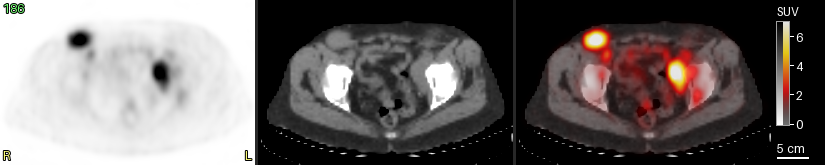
PET/CT with FDG, axial slices, top to bottom.
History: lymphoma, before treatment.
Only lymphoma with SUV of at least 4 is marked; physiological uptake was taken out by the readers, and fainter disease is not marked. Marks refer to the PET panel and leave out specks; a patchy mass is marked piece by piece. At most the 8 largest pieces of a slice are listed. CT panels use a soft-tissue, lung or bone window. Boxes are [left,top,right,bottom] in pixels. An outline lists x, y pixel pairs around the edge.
Slice 186, pelvis:
- On the right, box [70,32,90,48], SUVmax 9.4
- On the left, box [152,60,170,87], SUVmax 8.6
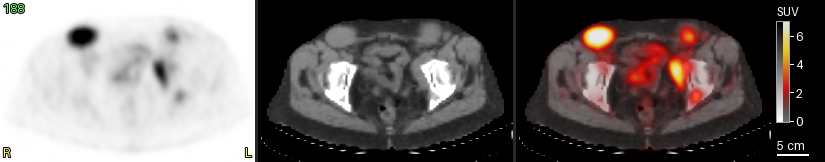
Slice 188, pelvis:
- In the groin or lower iliac region, on the right, outline [76, 27, 67, 36, 71, 45, 85, 47, 95, 42, 97, 35, 95, 30, 89, 27], SUVmax 8.6
- On the left, box [155,62,168,85], SUVmax 6.6
- In the groin or lower iliac region, on the left, box [172,35,175,40], SUVmax 4.3
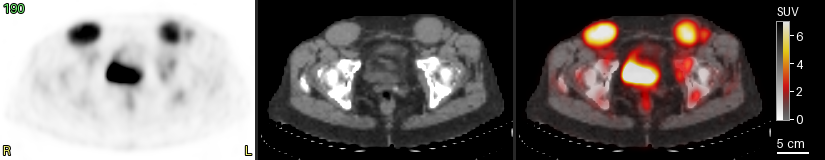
Slice 190, pelvis:
- In the groin or lower iliac region, on the right, outline [86, 22, 70, 31, 70, 39, 78, 45, 94, 43, 100, 37, 100, 28], SUVmax 8.0
- In the groin or lower iliac region, on the left, box [160,22,180,43], SUVmax 6.9
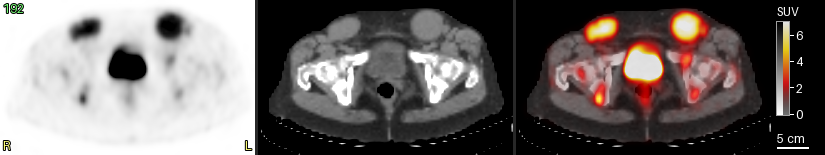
Slice 192, pelvis:
- In the groin or lower iliac region, on the right, outline [83, 20, 81, 25, 76, 25, 72, 29, 72, 36, 76, 40, 97, 35, 100, 29, 100, 23, 97, 20], SUVmax 7.4
- In bone, on the right, box [80,95,85,103], SUVmax 5.6
- In the groin or lower iliac region, on the left, outline [171, 13, 163, 15, 157, 21, 157, 31, 166, 40, 174, 40, 183, 34, 183, 19], SUVmax 8.1
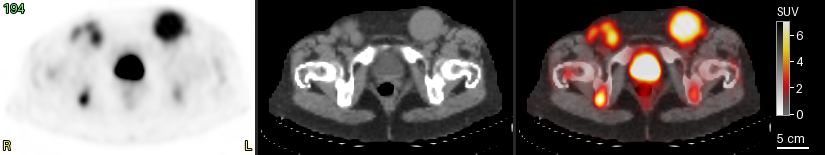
Slice 194, pelvis:
- In bone, on the right, box [80,92,88,105], SUVmax 7.2
- In the groin or lower iliac region, on the right, outline [88, 25, 87, 29, 92, 34, 90, 39, 96, 45, 100, 42, 100, 33, 92, 25], SUVmax 6.4
- In the groin or lower iliac region, on the left, outline [164, 12, 155, 21, 155, 34, 166, 43, 171, 43, 185, 32, 185, 23, 176, 12], SUVmax 7.7
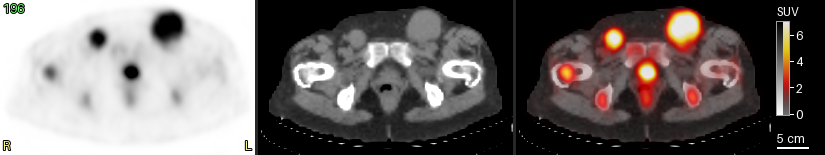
Slice 196, pelvis:
- In bone, on the right, box [47,70,53,77], SUVmax 4.7
- In the groin or lower iliac region, on the right, box [90,30,105,48], SUVmax 8.1
- In the groin or lower iliac region, on the left, outline [161, 12, 152, 24, 152, 36, 161, 43, 177, 40, 183, 34, 183, 19, 176, 12], SUVmax 8.1
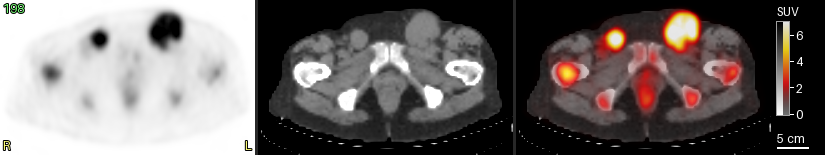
Slice 198, pelvis:
- In bone, on the right, box [45,67,58,80], SUVmax 5.3
- In the groin or lower iliac region, on the right, box [90,30,108,48], SUVmax 8.6
- In the groin or lower iliac region, on the left, outline [164, 12, 155, 18, 150, 26, 150, 39, 164, 50, 168, 46, 169, 40, 179, 40, 183, 36, 183, 21, 171, 12], SUVmax 8.2
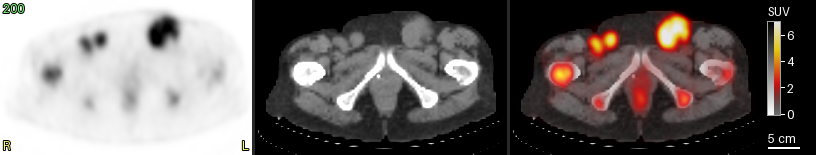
Slice 200, pelvis:
- In bone, on the right, box [45,70,60,80], SUVmax 5.0
- In the groin or lower iliac region, on the right, box [82,40,90,50], SUVmax 5.3
- In the groin or lower iliac region, on the right, box [95,35,105,45], SUVmax 6.2
- In the groin or lower iliac region, on the left, outline [163, 17, 150, 28, 150, 45, 153, 48, 161, 48, 168, 38, 177, 37, 177, 23, 171, 17], SUVmax 7.7
These slices show tumour at the level of the pelvis, mostly in the groin or lower iliac region, on both sides; the highest SUV on them is 9.4.
Histology: follicular lymphoma.